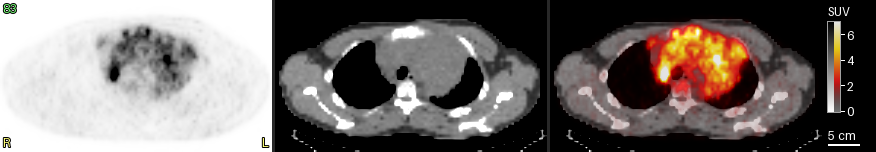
Axial 18F-FDG PET/CT slices; each shows PET in inverted grey, CT and fused PET/CT.
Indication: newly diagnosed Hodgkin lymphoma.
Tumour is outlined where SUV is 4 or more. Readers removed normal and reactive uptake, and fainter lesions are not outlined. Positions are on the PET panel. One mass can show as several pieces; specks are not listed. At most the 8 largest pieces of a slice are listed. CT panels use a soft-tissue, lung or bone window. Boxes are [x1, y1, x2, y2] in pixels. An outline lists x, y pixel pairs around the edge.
{"slice": 83, "level": "chest", "tumour": [{"place": "mainly on the right, crossing the midline", "outline": [147, 26, 142, 32, 138, 29, 133, 35, 129, 34, 128, 29, 123, 33, 126, 39, 117, 45, 117, 52, 126, 55, 127, 51, 129, 57, 125, 61, 118, 61, 117, 56, 111, 56, 108, 78, 112, 82, 117, 81, 120, 69, 126, 62, 137, 55, 135, 45, 139, 41, 152, 43, 149, 36, 152, 30], "suv_max": 12.6}, {"place": "on the left", "box": [141, 47, 149, 55], "suv_max": 5.1}, {"place": "in the mediastinum, on the left", "outline": [156, 38, 155, 55, 160, 57, 153, 58, 148, 63, 149, 63, 153, 61, 155, 67, 162, 64, 164, 69, 158, 78, 162, 76, 165, 82, 171, 79, 174, 82, 178, 79, 175, 70, 178, 62, 173, 60, 175, 38, 163, 44, 160, 38], "suv_max": 9.5}, {"place": "on the left", "box": [181, 44, 196, 58], "suv_max": 5.8}]}
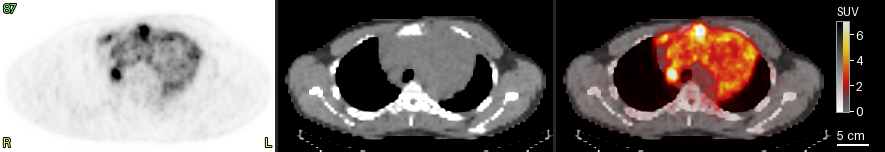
{"slice": 87, "level": "chest", "tumour": [{"place": "on the right", "box": [105, 35, 111, 41], "suv_max": 7.0}, {"place": "in the mediastinum, on the right", "box": [111, 50, 120, 55], "suv_max": 4.9}, {"place": "in the mediastinum, on the right", "outline": [118, 57, 117, 66, 111, 68, 111, 78, 115, 82, 123, 78, 120, 69, 127, 62], "suv_max": 10.2}, {"place": "near the midline", "outline": [145, 24, 135, 30, 135, 46, 131, 49, 132, 49, 140, 46, 139, 41, 152, 46, 153, 46, 149, 43, 149, 27], "suv_max": 13.8}, {"place": "in the mediastinum, on the left", "box": [147, 56, 152, 64], "suv_max": 5.0}, {"place": "on the left", "outline": [168, 32, 161, 39, 162, 44, 177, 38, 181, 39, 182, 44, 187, 39, 178, 32], "suv_max": 6.3}, {"place": "in the mediastinum, on the left", "outline": [164, 81, 164, 94, 168, 88, 172, 90, 182, 83, 176, 82, 174, 84, 170, 81, 168, 84], "suv_max": 4.8}, {"place": "on the left", "box": [187, 44, 199, 61], "suv_max": 6.2}]}
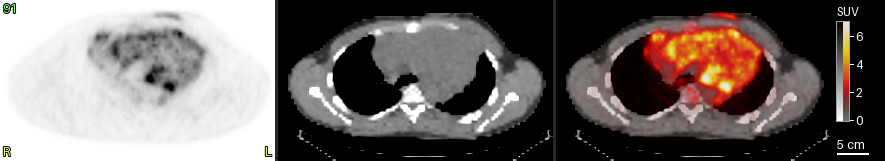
{"slice": 91, "level": "chest", "tumour": [{"place": "on the right", "box": [97, 35, 108, 41], "suv_max": 5.5}, {"place": "in the mediastinum, on the right", "box": [111, 41, 120, 59], "suv_max": 6.6}, {"place": "on the right", "box": [126, 35, 132, 41], "suv_max": 5.2}, {"place": "in the mediastinum, near the midline", "box": [132, 47, 140, 59], "suv_max": 6.1}, {"place": "on the left", "box": [137, 32, 167, 41], "suv_max": 5.6}, {"place": "in the mediastinum, on the left", "outline": [153, 64, 143, 81, 150, 85, 160, 82, 161, 75, 167, 72, 163, 64, 158, 67], "suv_max": 9.0}, {"place": "in the mediastinum, on the left", "outline": [169, 78, 160, 87, 172, 94, 179, 82, 171, 82], "suv_max": 8.8}, {"place": "on the left", "box": [173, 29, 184, 38], "suv_max": 7.7}]}
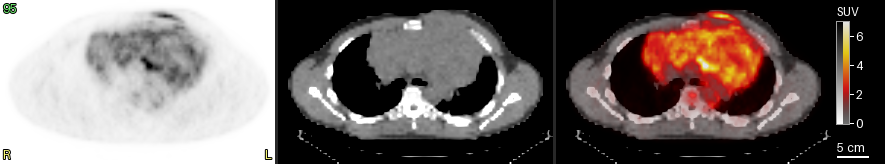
{"slice": 95, "level": "chest", "tumour": [{"place": "on the right", "box": [114, 53, 120, 59], "suv_max": 4.2}, {"place": "in the mediastinum, on the right", "box": [120, 53, 132, 64], "suv_max": 4.7}, {"place": "in the mediastinum, near the midline", "box": [129, 44, 140, 53], "suv_max": 4.4}, {"place": "in the mediastinum, on the left", "outline": [141, 55, 140, 60, 147, 70, 164, 69, 163, 64, 156, 64], "suv_max": 8.1}, {"place": "on the left", "outline": [147, 28, 143, 37, 152, 43, 153, 48, 154, 48, 160, 35, 168, 34, 168, 33, 151, 32], "suv_max": 5.3}, {"place": "on the left", "box": [158, 15, 172, 18], "suv_max": 6.7}, {"place": "on the left", "box": [167, 65, 178, 82], "suv_max": 5.0}, {"place": "on the left", "outline": [185, 44, 184, 52, 189, 53, 190, 58, 196, 61, 196, 50, 190, 44], "suv_max": 5.6}]}
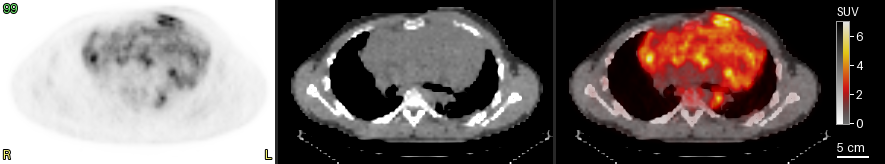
{"slice": 99, "level": "chest", "tumour": [{"place": "on the right", "box": [91, 53, 97, 64], "suv_max": 6.7}, {"place": "on the right", "box": [117, 56, 120, 61], "suv_max": 4.9}, {"place": "on the right", "box": [123, 41, 132, 50], "suv_max": 4.7}, {"place": "in the mediastinum, on the left", "box": [140, 50, 152, 67], "suv_max": 6.0}, {"place": "on the left", "box": [158, 15, 176, 29], "suv_max": 7.7}, {"place": "on the left", "box": [164, 47, 172, 53], "suv_max": 4.2}, {"place": "on the left", "box": [170, 68, 181, 85], "suv_max": 6.1}, {"place": "on the left", "box": [190, 50, 199, 64], "suv_max": 5.1}]}
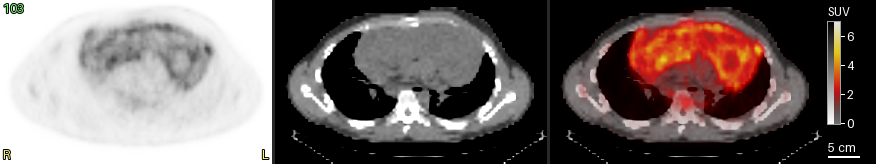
{"slice": 103, "level": "chest", "tumour": [{"place": "on the right", "box": [108, 56, 117, 67], "suv_max": 5.3}, {"place": "in the mediastinum, near the midline", "box": [126, 53, 140, 62], "suv_max": 4.7}, {"place": "on the left", "box": [164, 24, 173, 32], "suv_max": 4.5}, {"place": "on the left", "box": [167, 59, 170, 67], "suv_max": 4.3}, {"place": "on the left", "box": [190, 53, 196, 62], "suv_max": 4.5}, {"place": "in the axilla, on the left", "box": [205, 47, 211, 55], "suv_max": 5.1}]}
These slices show tumour at the level of the chest, mostly in the mediastinum, on both sides; the highest SUV on them is 13.8.